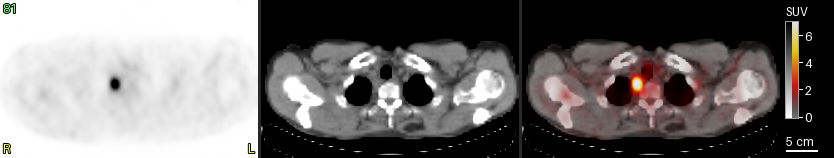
Axial 18F-FDG PET/CT slices; each shows PET in inverted grey, CT and fused PET/CT.
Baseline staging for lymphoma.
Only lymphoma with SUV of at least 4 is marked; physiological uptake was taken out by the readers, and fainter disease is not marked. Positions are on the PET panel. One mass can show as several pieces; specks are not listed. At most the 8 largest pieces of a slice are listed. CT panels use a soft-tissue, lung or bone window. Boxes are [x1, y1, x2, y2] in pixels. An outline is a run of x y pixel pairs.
Slice 81, lower neck and thoracic inlet: tumour on the right, box [110, 78, 120, 90], SUVmax 10.8.
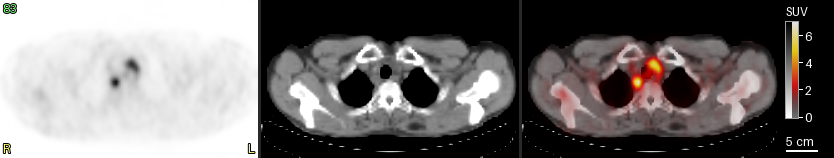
Slice 83, lower neck and thoracic inlet:
- On the right, box [113, 78, 120, 88], SUVmax 6.5
- Near the midline, box [128, 60, 138, 73], SUVmax 5.8
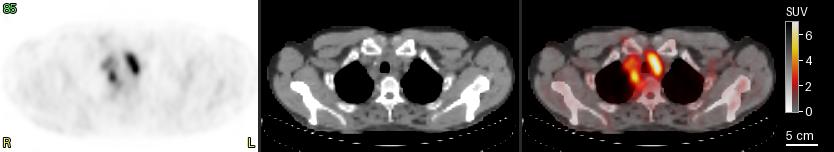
Slice 85, chest:
- In the mediastinum, on the right, box [110, 70, 115, 82], SUVmax 5.8
- In the mediastinum, near the midline, outline 126 55 125 59 130 69 136 75 140 72 138 61 132 55, SUVmax 7.6
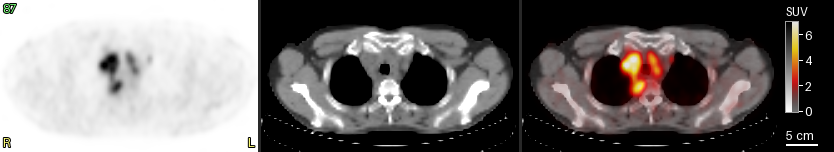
Slice 87, chest:
- In the mediastinum, on the right, box [100, 55, 118, 77], SUVmax 7.6
- In the mediastinum, on the right, box [110, 82, 123, 92], SUVmax 6.0
- In the mediastinum, near the midline, box [128, 57, 133, 62], SUVmax 4.4
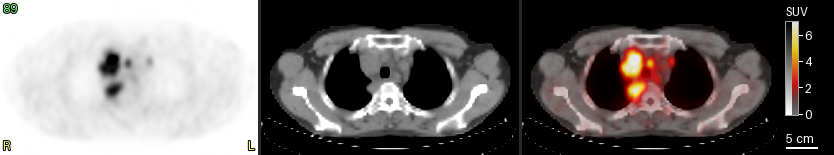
Slice 89, chest:
- In the mediastinum, on the right, outline 109 52 105 56 105 61 100 63 100 72 113 77 120 70 120 55, SUVmax 9.6
- In the mediastinum, on the right, outline 114 82 108 85 105 92 109 98 114 98 123 86 119 82, SUVmax 6.9
- In the mediastinum, near the midline, box [125, 60, 130, 67], SUVmax 5.2
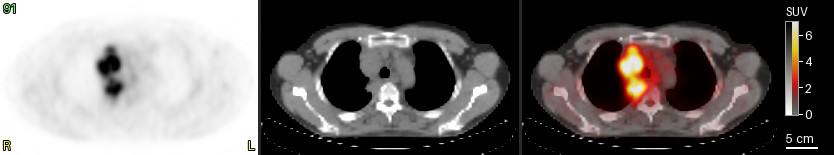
Slice 91, chest: tumour in the mediastinum, on the right, outline 109 47 105 51 105 56 98 60 98 72 108 82 105 92 111 98 116 98 123 89 123 83 113 76 120 70 120 58 115 53 115 48, SUVmax 8.7.
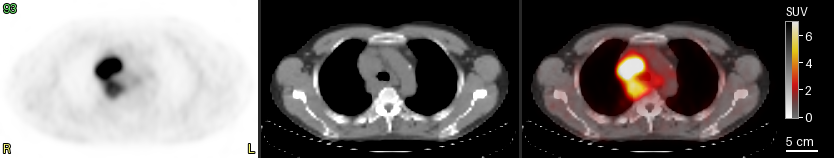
Slice 93, chest: tumour in the mediastinum, on the right, outline 111 55 108 58 103 58 95 66 95 74 105 84 105 92 113 98 123 92 123 86 113 79 123 72 123 61, SUVmax 11.7.
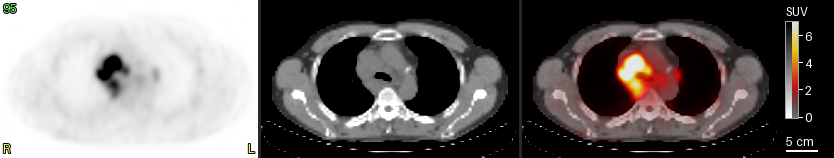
Slice 95, chest: tumour in the mediastinum, on the right, outline 108 55 95 73 98 80 101 80 113 92 113 95 117 95 120 83 113 76 117 73 127 75 128 69 119 55, SUVmax 11.6.
These slices show tumour from the thoracic inlet to the chest, mostly in the mediastinum; the highest SUV on them is 11.7.
Tissue diagnosis: Hodgkin lymphoma.